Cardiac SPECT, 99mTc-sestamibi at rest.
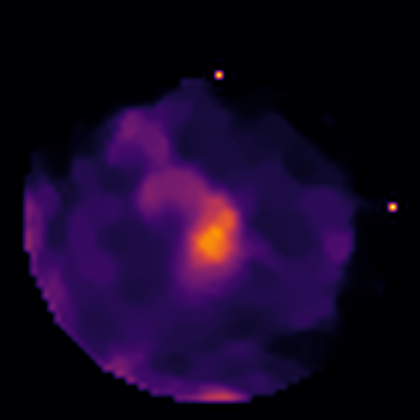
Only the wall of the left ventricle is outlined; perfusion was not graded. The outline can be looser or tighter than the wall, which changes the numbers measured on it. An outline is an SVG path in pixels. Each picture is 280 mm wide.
The front of the chest is at the top and the patient's left on the right.
Transaxial slice 1 of 7, from the top down, 12 mm apart.
Wall outline M208 198L221 200L239 219L233 231V254L216 266L213 280L190 281L186 277V237L198 224V213Z.
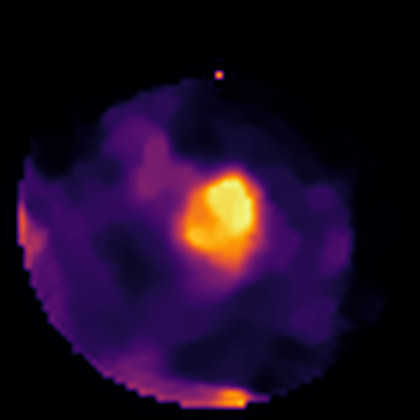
Slice 2.
Wall outline M231 168L239 170L263 195V242L247 258L237 280L195 281L186 271V249L174 236V219L192 182L224 174Z.
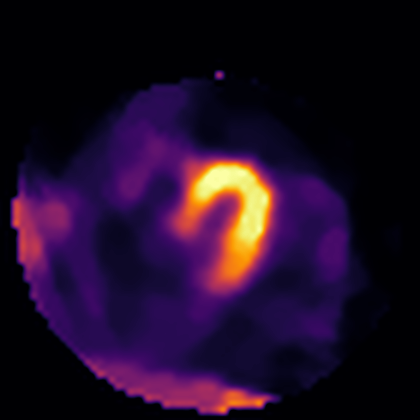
Slice 3.
Wall outline M202 162H248L275 189V218L269 225L263 254L255 269L236 287H214L210 283L216 237L228 218L231 204L216 205L194 233H178L174 229L180 201L186 194V178Z.
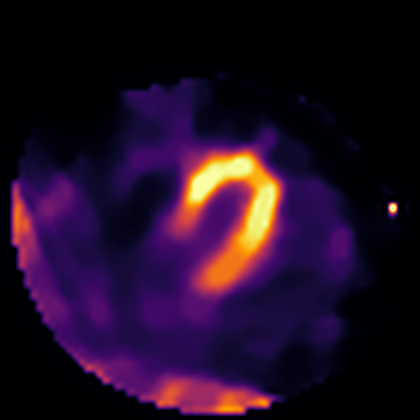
Slice 4.
Wall outline M219 150L255 151L259 161L281 183V206L275 213V236L267 251L230 287L218 293H201L192 279L206 258L221 249L228 231L240 218L246 195L236 185H225L205 204L197 224L188 233L175 231L174 213L180 206L188 174Z.
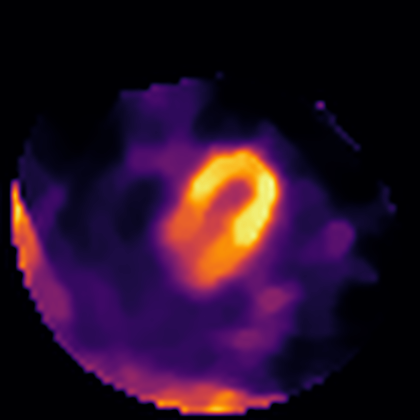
Slice 5.
Wall outline M243 144L261 151L275 171L281 183V212L261 251L239 273L212 287H195L186 278L178 258L162 242V231L180 206V189L188 174L213 150H236Z.
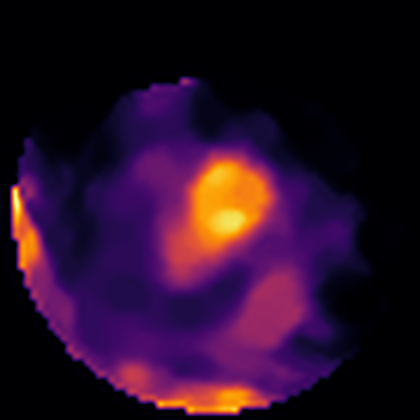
Slice 6.
Wall outline M219 156H242L263 170L275 189V199L264 206L261 227L239 249L177 281L168 272L162 237L180 218V207L199 176L207 173Z.
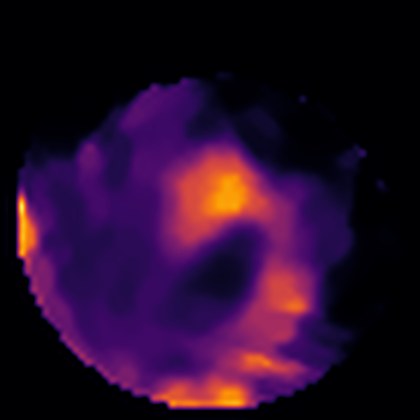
Slice 7.
Wall outline M219 180H253L257 184L255 197L230 221H214L210 217V189Z.
Volume of the experts' 3D outline of the wall: 256 mL.